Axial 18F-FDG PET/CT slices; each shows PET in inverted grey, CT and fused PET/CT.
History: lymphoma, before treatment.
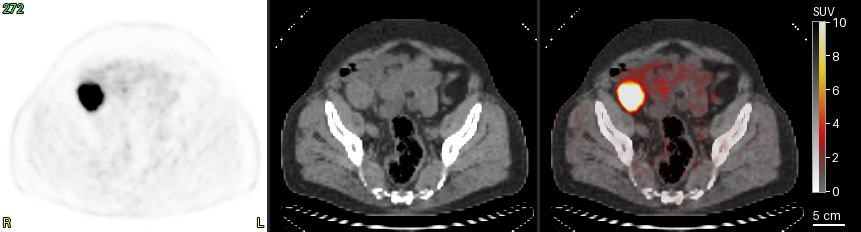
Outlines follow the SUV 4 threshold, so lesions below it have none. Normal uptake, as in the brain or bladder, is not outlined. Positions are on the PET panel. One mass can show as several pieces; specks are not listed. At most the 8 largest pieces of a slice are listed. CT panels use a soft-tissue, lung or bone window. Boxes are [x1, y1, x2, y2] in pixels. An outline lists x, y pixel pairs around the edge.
{"slice": 272, "level": "pelvis", "tumour": [{"place": "on the right", "outline": [82, 82, 76, 90, 79, 102, 87, 112, 96, 112, 104, 104, 104, 92, 96, 82], "suv_max": 20.8}]}
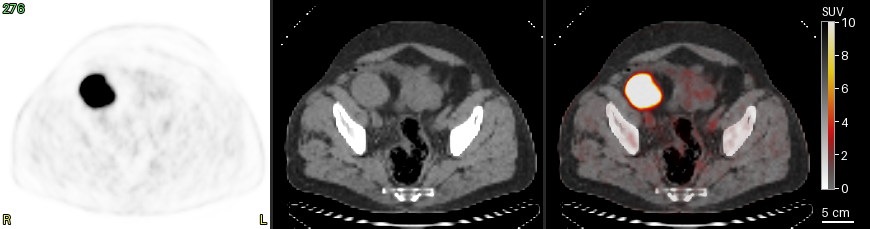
{"slice": 276, "level": "pelvis", "tumour": [{"place": "on the right", "outline": [90, 74, 85, 76, 79, 84, 79, 96, 84, 104, 92, 109, 102, 109, 114, 104, 117, 95, 107, 77, 104, 74], "suv_max": 25.3}]}
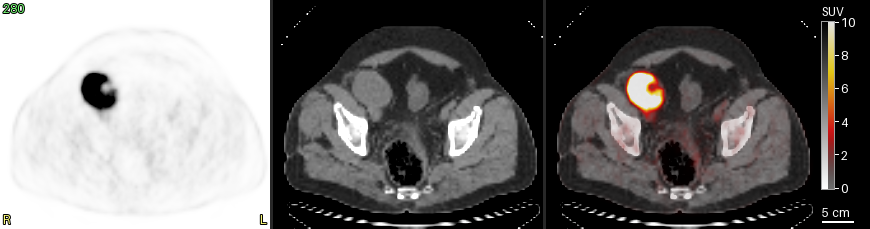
{"slice": 280, "level": "pelvis", "tumour": [{"place": "on the right", "outline": [93, 71, 82, 79, 82, 97, 90, 107, 97, 112, 104, 112, 117, 104, 117, 88, 107, 92, 103, 89, 102, 88, 106, 84, 110, 83, 109, 76], "suv_max": 24.0}]}
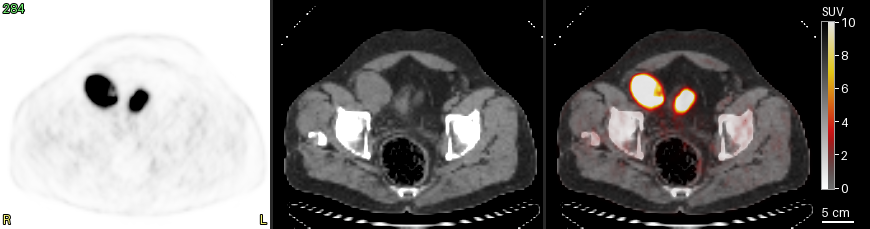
{"slice": 284, "level": "pelvis", "tumour": [{"place": "on the right", "outline": [92, 74, 84, 82, 84, 94, 92, 104, 100, 109, 114, 107, 119, 98, 112, 79, 104, 74], "suv_max": 24.8}]}
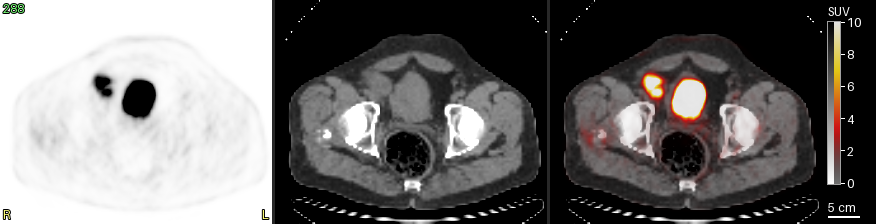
{"slice": 288, "level": "pelvis", "tumour": [{"place": "on the right", "outline": [97, 74, 92, 84, 100, 97, 109, 99, 114, 94, 112, 80, 104, 74], "suv_max": 21.9}]}
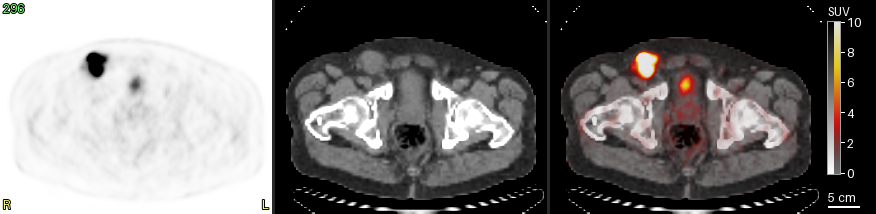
{"slice": 296, "level": "pelvis", "tumour": [{"place": "in the groin or lower iliac region, on the right", "outline": [92, 51, 84, 59, 86, 65, 84, 67, 89, 76, 99, 79, 104, 74, 104, 66, 109, 61, 109, 56], "suv_max": 26.8}]}
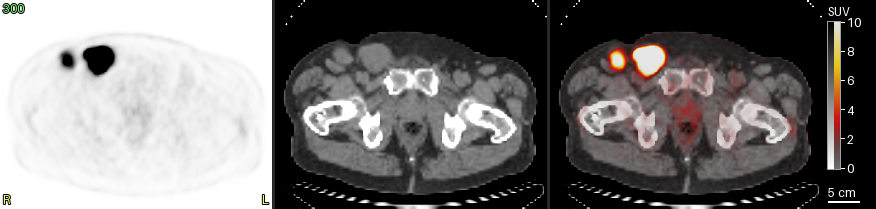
{"slice": 300, "level": "pelvis", "tumour": [{"place": "in the groin or lower iliac region, on the right", "box": [59, 51, 76, 69], "suv_max": 17.6}, {"place": "in the groin or lower iliac region, on the right", "outline": [92, 46, 84, 51, 81, 58, 86, 62, 86, 68, 94, 76, 102, 76, 114, 66, 117, 58, 114, 49, 109, 46], "suv_max": 27.9}]}
These slices show tumour at the level of the pelvis, partly in the groin or lower iliac region, on the right; the highest SUV on them is 27.9.
Histology: diffuse large B-cell lymphoma.